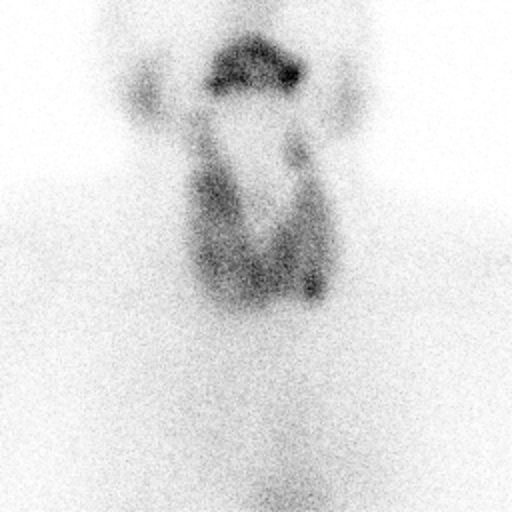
Anterior.
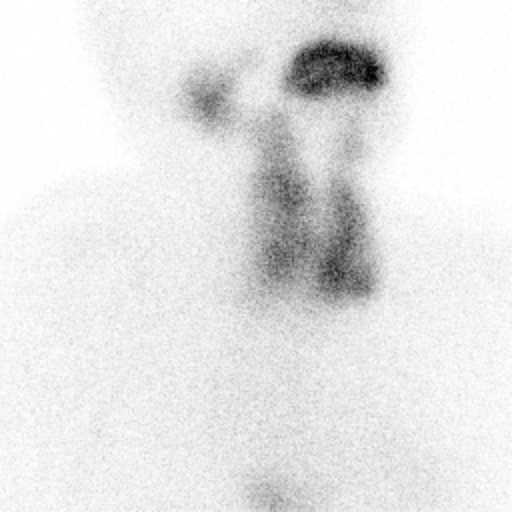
RAO.
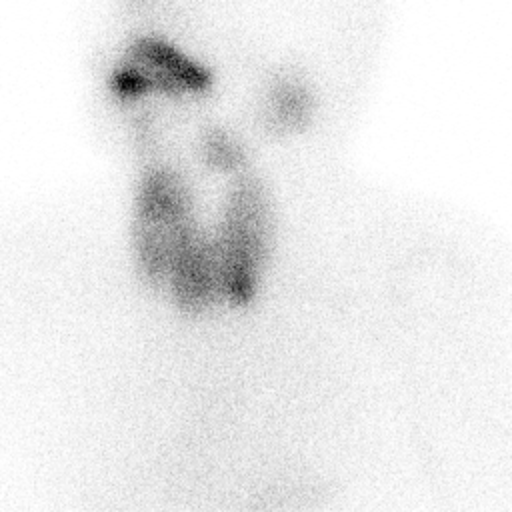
LAO.
Tc-99m pertechnetate thyroid scan.
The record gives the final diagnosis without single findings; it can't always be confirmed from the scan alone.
The study was read as follows: multinodular goiter.